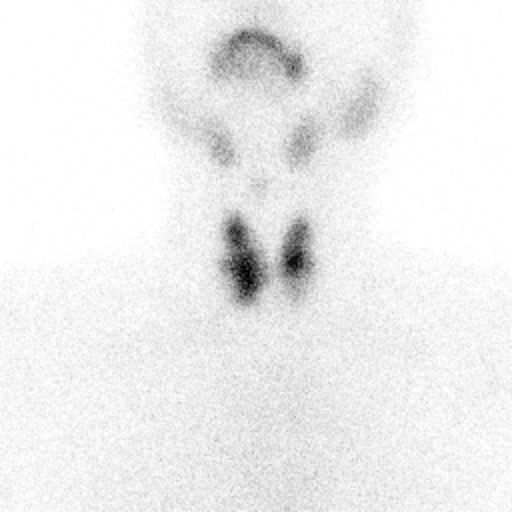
Anterior projection.
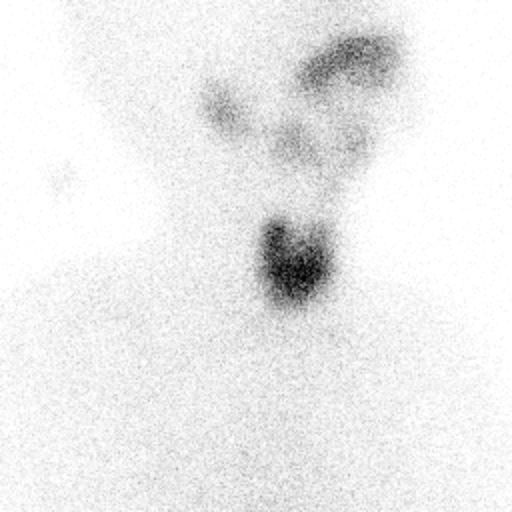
Right anterior oblique (RAO) projection.
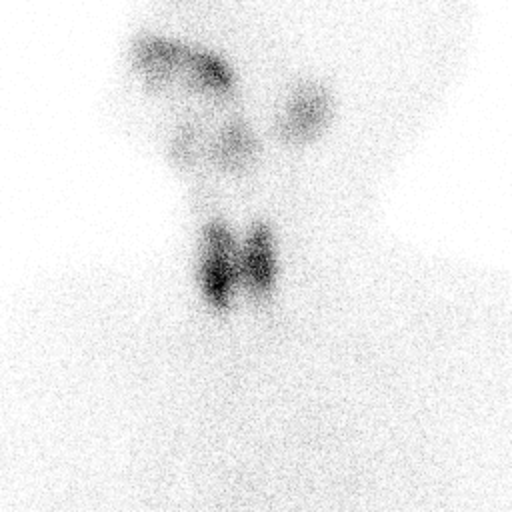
Left anterior oblique (LAO) projection.
Planar thyroid scintigraphy, 99mTc-pertechnetate.
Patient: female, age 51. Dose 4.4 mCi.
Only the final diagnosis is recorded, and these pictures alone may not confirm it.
Impression: multinodular goiter.